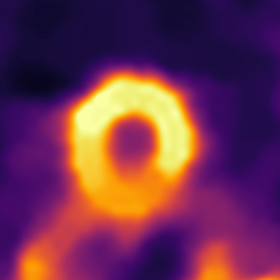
Myocardial perfusion SPECT with Tc-99m sestamibi at rest.
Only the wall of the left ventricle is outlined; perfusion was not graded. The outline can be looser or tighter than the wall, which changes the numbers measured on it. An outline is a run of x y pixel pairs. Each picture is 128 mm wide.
On short-axis slices the anterior wall is at the top and the septum on the left; the apex points right on the vertical and up on the horizontal long axis.
Short axis, apical third.
Wall outline 126 68 162 73 188 91 197 128 204 138 202 157 193 176 170 204 145 215 101 213 80 193 79 183 64 177 61 171 63 138 72 106 104 73; cavity 127 129 142 134 141 150 121 150 120 141.
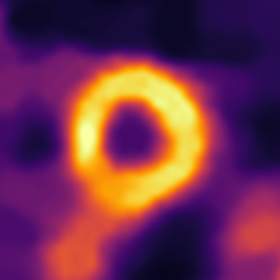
Short axis, mid-ventricle.
Wall outline 114 58 155 62 174 73 189 75 203 86 208 111 219 123 216 151 198 185 167 206 149 207 133 216 108 215 96 199 82 197 64 175 62 165 62 150 69 138 64 95 86 74; cavity 127 109 138 110 156 133 156 148 143 162 121 161 106 149 110 126.
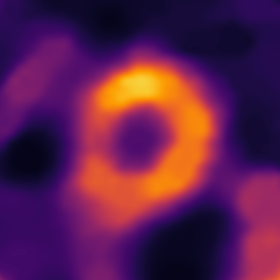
Basal short-axis slice.
Wall outline 131 57 164 57 191 75 219 113 218 135 205 177 184 197 148 216 90 216 76 169 76 158 84 149 84 98 92 85; cavity 141 114 155 118 162 132 161 143 154 158 141 170 123 171 113 158 114 134 124 120.
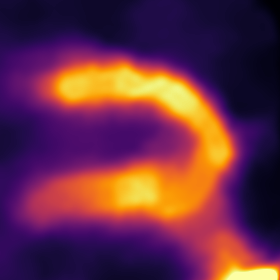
Vertical long-axis slice.
Wall outline 93 54 146 62 179 73 214 103 226 129 235 138 237 155 228 176 216 190 211 207 152 220 143 220 123 209 92 215 75 210 35 218 28 215 29 201 48 180 159 157 180 148 179 133 156 112 122 110 87 116 49 105 34 109 27 96 18 92 24 88 26 70.
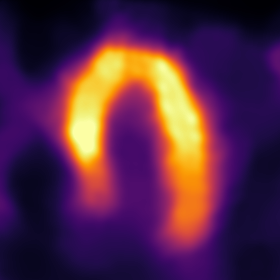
Horizontal long-axis slice.
Wall outline 119 36 174 56 205 97 204 108 214 123 218 143 214 179 219 193 209 224 194 245 178 244 166 232 164 187 155 158 157 137 148 121 149 110 138 96 129 96 110 112 105 153 114 187 107 204 86 201 83 184 68 162 69 150 59 136 65 81 93 56 99 41.
Volume of the experts' 3D outline of the wall: 256 mL.